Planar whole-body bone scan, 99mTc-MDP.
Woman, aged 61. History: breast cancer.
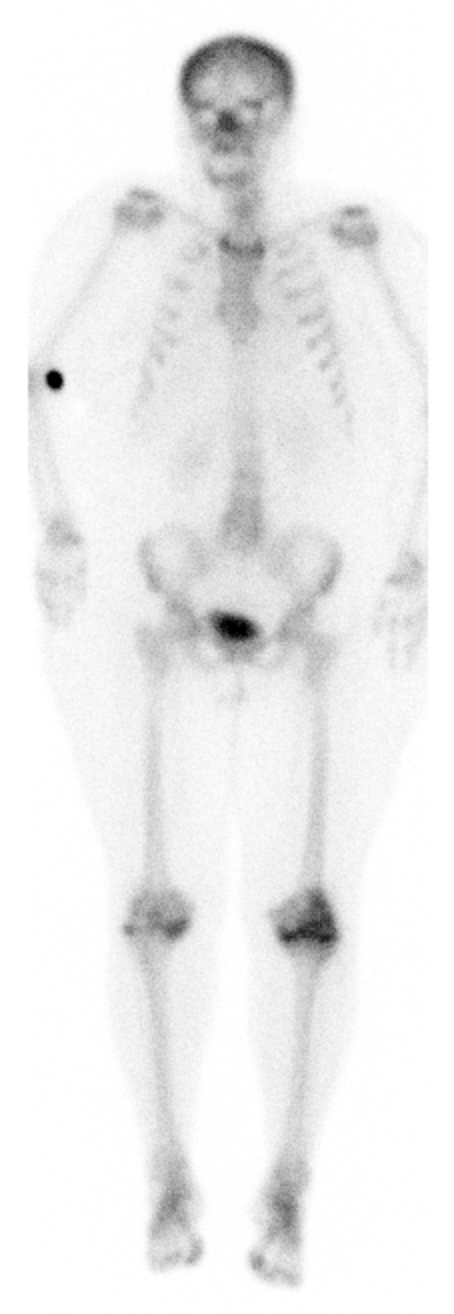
Anterior.
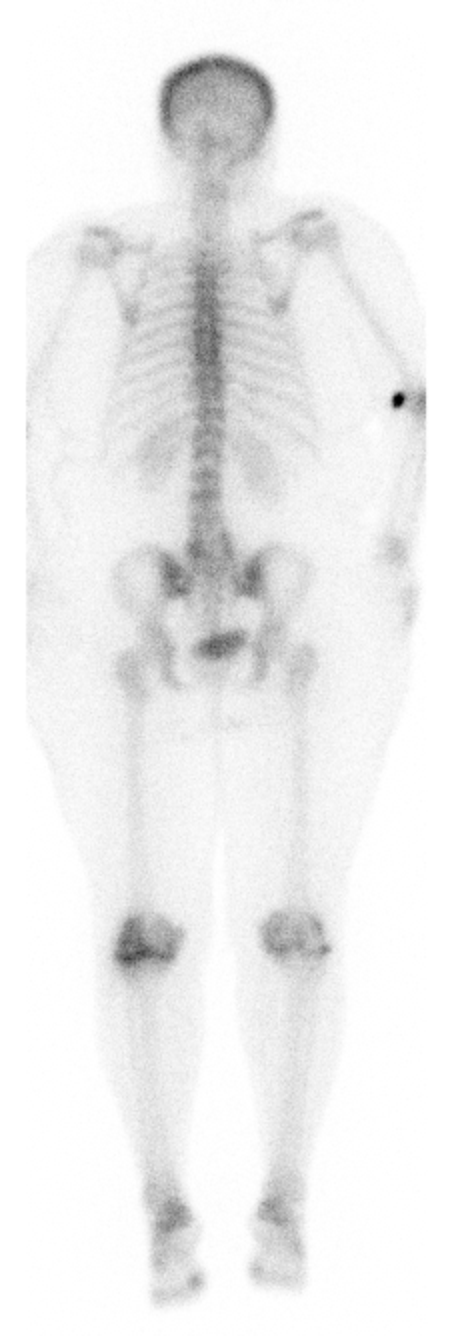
Posterior.
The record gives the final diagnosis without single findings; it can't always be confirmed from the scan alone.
Diagnosis: no bone metastases